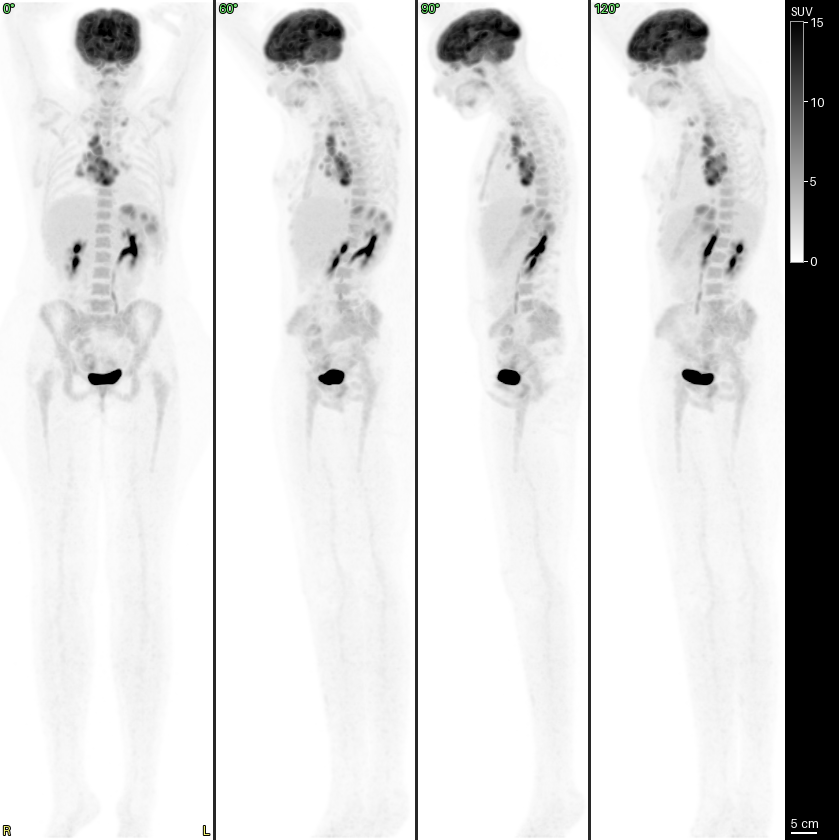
18F-FDG PET projections (MIP), front view first, scale to SUV 15.
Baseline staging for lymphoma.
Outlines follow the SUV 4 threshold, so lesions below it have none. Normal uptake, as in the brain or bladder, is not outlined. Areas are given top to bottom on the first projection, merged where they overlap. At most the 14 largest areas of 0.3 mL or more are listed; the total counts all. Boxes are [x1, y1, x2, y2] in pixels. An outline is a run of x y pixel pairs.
1. Box [94, 122, 103, 127]: at the level of the lower neck and thoracic inlet, on the right, 1.3 mL, SUVmax 5.6.
2. Box [121, 122, 127, 127]: at the level of the lower neck and thoracic inlet, on the left, 0.8 mL, SUVmax 6.5.
3. Outline 97 133 91 137 89 141 89 148 91 150 83 155 83 164 87 162 89 164 86 167 87 175 94 180 96 184 99 184 101 187 110 187 115 183 116 178 119 175 119 170 109 159 104 157 104 148 100 142 101 137: in the mediastinum, near the midline, 86 mL, SUVmax 14.2.
4. Box [106, 141, 110, 146]: in the mediastinum, near the midline, 0.5 mL, SUVmax 6.3.
5. Box [76, 164, 85, 177]: at the level of the chest, on the right, 2.7 mL, SUVmax 7.4.
6. Box [120, 205, 136, 220]: from the diaphragm to the abdomen, on the left, 12 mL, SUVmax 7.3.
7. Box [141, 213, 147, 221]: in the spleen, 2.4 mL, SUVmax 6.6.
8. Box [145, 216, 157, 234]: in the spleen, 6.9 mL, SUVmax 6.5.
TMTV 112 mL, highest SUV 14.2. Disease on both sides of the diaphragm.
Histology: Hodgkin lymphoma.